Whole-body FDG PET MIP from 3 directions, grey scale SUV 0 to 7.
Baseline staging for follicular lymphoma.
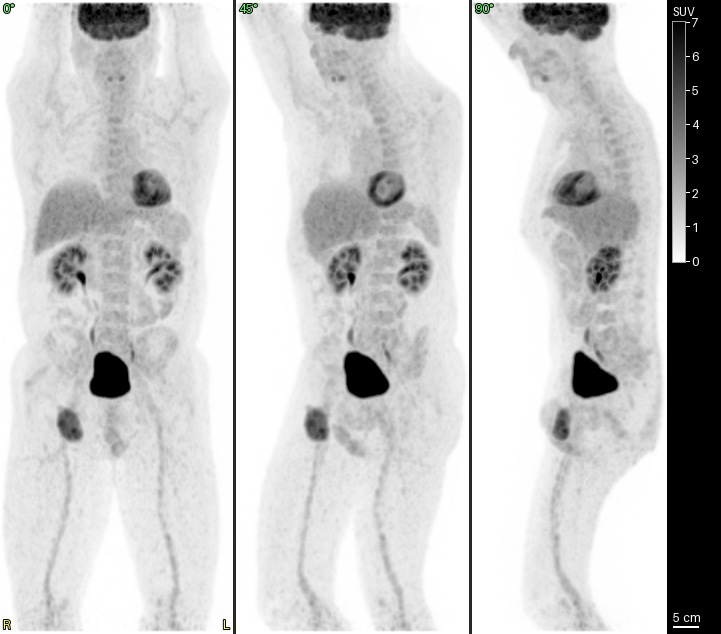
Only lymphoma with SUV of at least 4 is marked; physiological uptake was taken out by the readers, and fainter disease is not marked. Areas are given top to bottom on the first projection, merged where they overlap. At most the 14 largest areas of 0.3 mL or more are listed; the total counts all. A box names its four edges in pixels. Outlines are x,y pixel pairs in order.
1. Outline [64,411,64,414,60,415,58,419,58,427,62,435,68,439,73,437,74,439,80,439,82,433,76,426,78,423,74,422,76,415,70,411]: in the groin or lower iliac region, on the right, 22 mL, SUVmax 6.0.
Total metabolic tumour volume: 22 mL. SUVmax 6.0. The outlined tumour is all below the diaphragm.